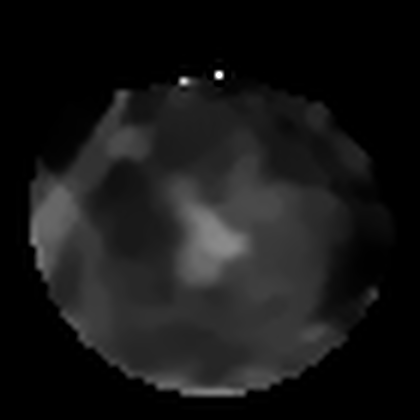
Cardiac SPECT, 99mTc-sestamibi at rest.
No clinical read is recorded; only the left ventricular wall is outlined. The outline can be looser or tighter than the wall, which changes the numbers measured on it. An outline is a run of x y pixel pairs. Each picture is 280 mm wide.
The front of the chest is at the top and the patient's left on the right.
Transaxial slice 1 of 6, from the top down, 12 mm apart.
Wall outline 202 216 215 218 233 237 233 248 224 257 205 249 204 231 198 224.
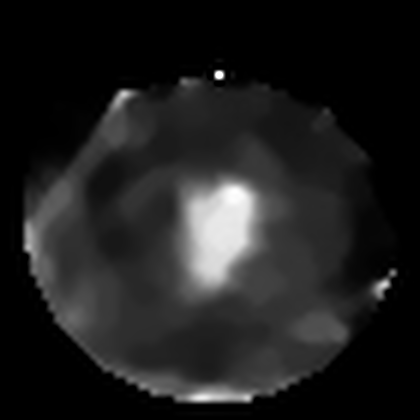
Slice 2.
Wall outline 225 180 242 180 257 195 257 242 229 270 221 285 201 287 186 266 186 201 201 186 218 186.
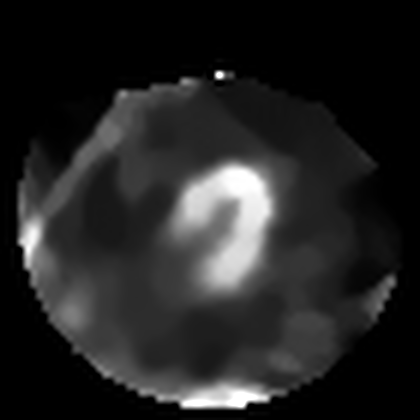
Slice 3.
Wall outline 225 162 242 162 249 168 263 170 275 195 275 212 263 231 263 254 255 269 230 287 207 287 198 273 228 230 228 214 223 211 194 233 178 233 174 229 174 213 180 206 182 192.
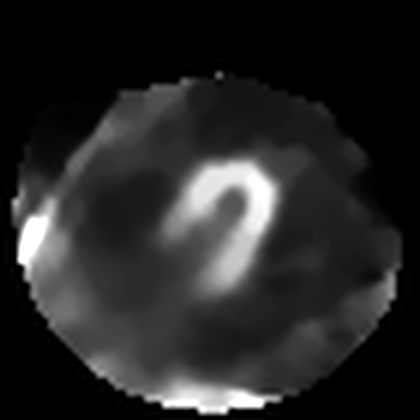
Slice 4.
Wall outline 207 162 254 162 275 183 275 212 251 255 251 266 230 287 213 287 204 273 246 206 239 193 224 192 206 221 195 221 182 233 168 229 168 219 186 183.
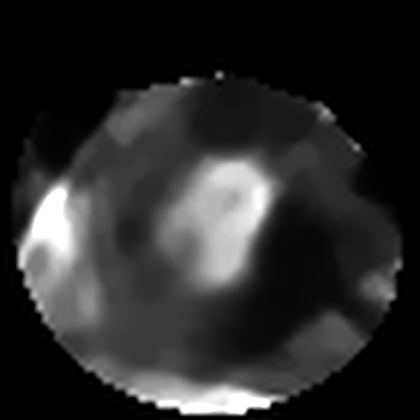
Slice 5.
Wall outline 237 156 251 158 273 180 275 194 269 201 269 212 251 237 243 269 230 281 207 287 198 278 198 243 188 233 170 232 168 219 204 164 230 162.
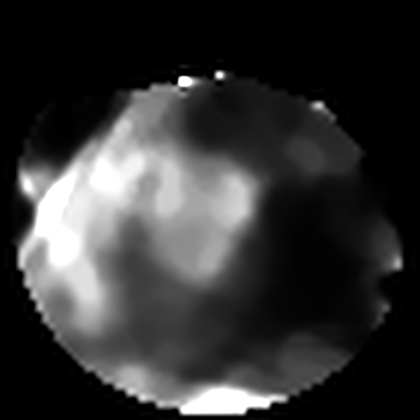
Slice 6.
Wall outline 231 174 248 174 257 183 251 195 251 218 233 237 219 269 195 281 164 257 158 241 174 224 182 204 195 197 204 182 224 180.
Volume of the experts' 3D outline of the wall: 201 mL.